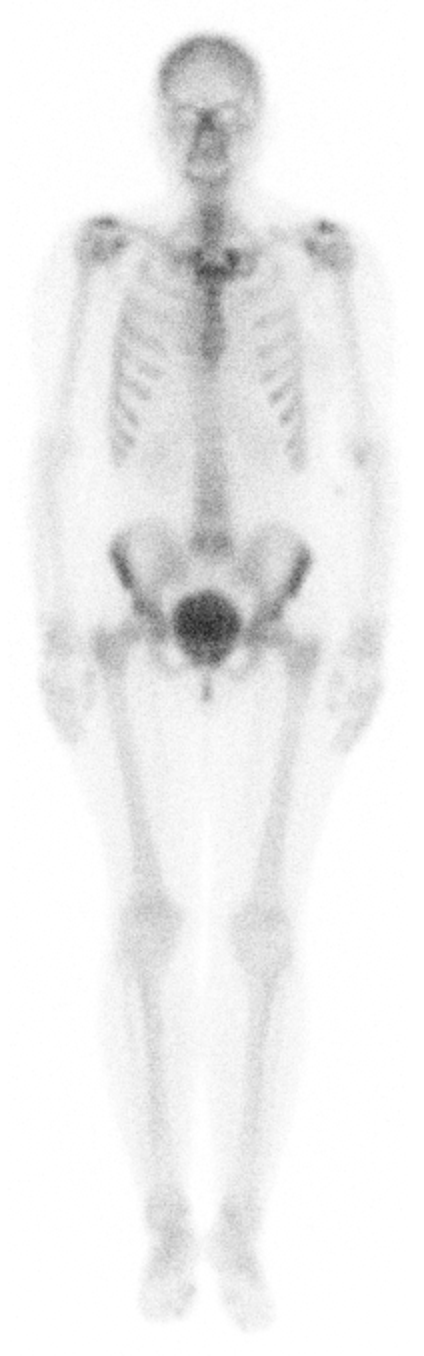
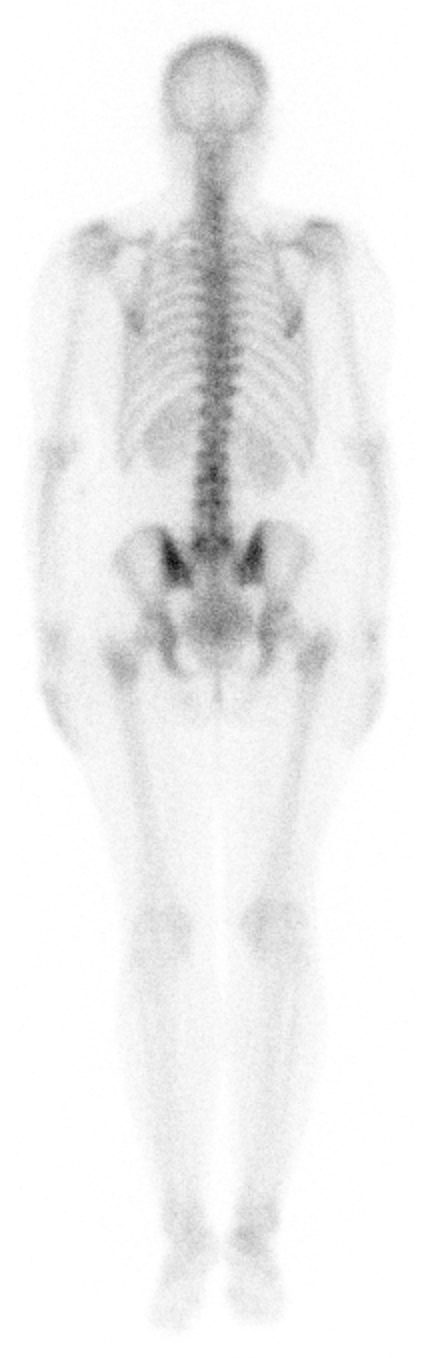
Bone scintigraphy of the whole body.
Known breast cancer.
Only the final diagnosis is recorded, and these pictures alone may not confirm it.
Views: anterior and posterior
Diagnosis: no bone metastases